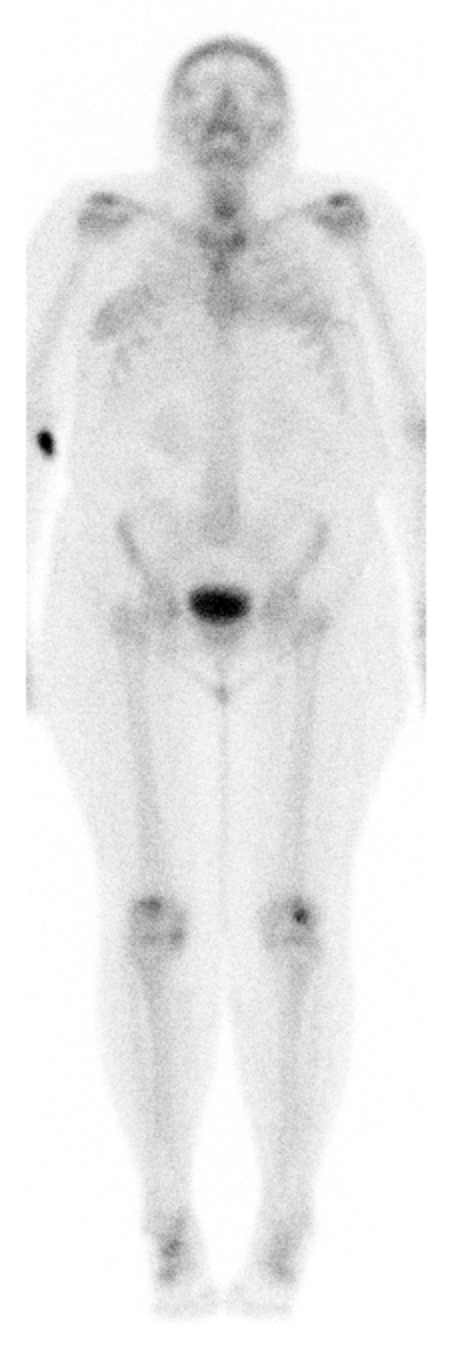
Anterior projection.
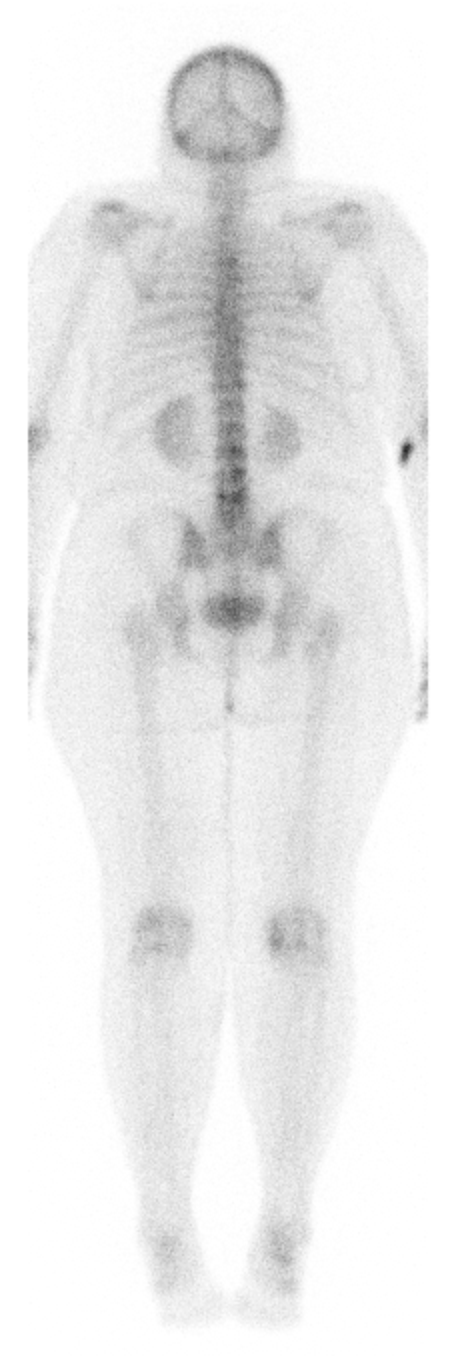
Posterior projection.
Whole-body Tc-99m MDP bone scan.
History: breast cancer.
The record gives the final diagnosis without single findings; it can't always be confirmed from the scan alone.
The study was read as follows: no bone metastases.